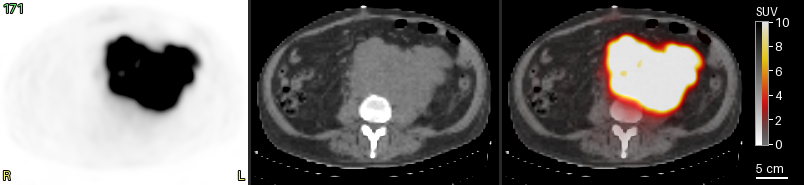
Axial 18F-FDG PET/CT slices; each shows PET in inverted grey, CT and fused PET/CT.
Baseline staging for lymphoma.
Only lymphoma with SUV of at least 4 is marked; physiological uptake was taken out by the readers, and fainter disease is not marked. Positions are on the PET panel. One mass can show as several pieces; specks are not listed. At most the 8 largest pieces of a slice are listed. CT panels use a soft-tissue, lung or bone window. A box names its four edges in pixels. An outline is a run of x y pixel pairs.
Slice 171, abdomen: tumour on both sides of the midline, mainly on the left, outline 118 35 105 43 103 67 108 77 108 92 118 100 134 103 144 113 165 115 175 110 185 90 195 82 195 72 200 67 198 53 192 47 174 42 167 42 162 47 151 47 130 35, SUVmax 25.3.
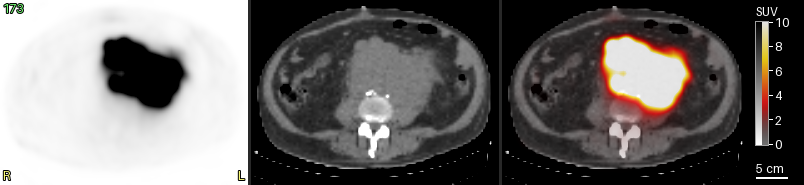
Slice 173, abdomen: tumour on both sides of the midline, mainly on the left, outline 122 35 109 37 103 43 100 69 105 76 105 87 116 98 131 100 149 113 162 113 175 102 188 79 183 58 175 50 161 52 140 40, SUVmax 23.0.
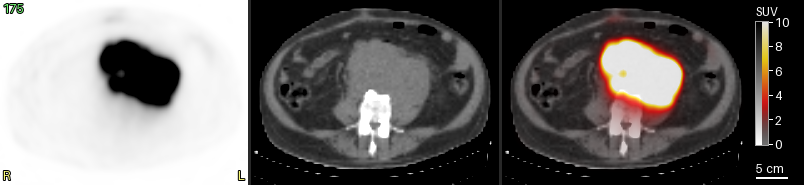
Slice 175, abdomen: tumour on both sides of the midline, outline 121 37 119 40 106 42 98 55 98 70 105 79 108 92 116 98 131 100 146 110 169 108 180 87 178 63 172 57 156 52 142 42, SUVmax 24.1.
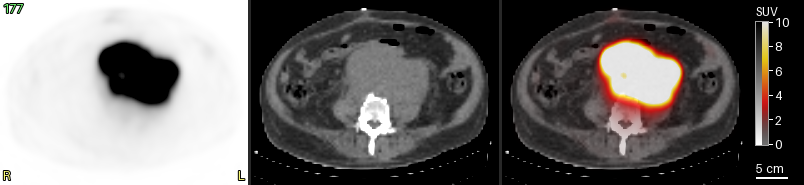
Slice 177, abdomen: tumour on both sides of the midline, outline 118 40 106 45 98 55 98 72 105 81 108 95 124 103 134 103 146 110 164 108 178 87 180 68 178 63 172 57 157 55 149 47 135 40, SUVmax 27.6.
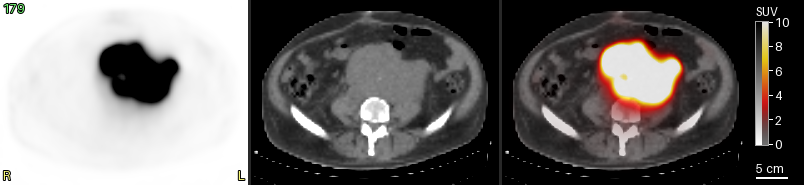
Slice 179, pelvis: tumour on both sides of the midline, outline 128 40 114 42 100 51 98 75 108 84 110 94 121 103 132 103 139 108 157 108 170 97 175 79 180 75 180 65 170 55 156 57 140 40, SUVmax 27.1.
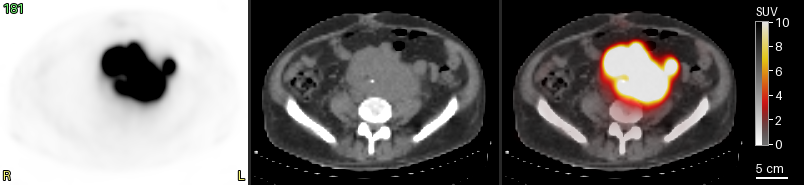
Slice 181, pelvis: tumour on both sides of the midline, outline 131 40 124 45 120 42 103 50 100 56 100 74 103 80 110 84 110 89 116 98 129 100 147 108 149 105 159 103 165 97 170 79 178 72 178 63 172 57 164 57 159 62 156 62 137 40, SUVmax 24.1.
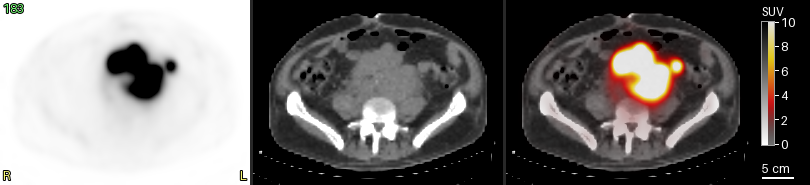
Slice 183, pelvis: tumour on both sides of the midline, outline 129 42 121 47 116 47 105 58 105 72 109 78 116 78 120 82 122 91 129 98 139 103 151 103 163 94 168 76 178 69 178 64 171 57 164 62 154 60 139 42, SUVmax 23.3.
On these slices: tumour from the abdomen to the pelvis, SUVmax 27.6.
Tissue diagnosis: DLBCL (diffuse large B-cell lymphoma).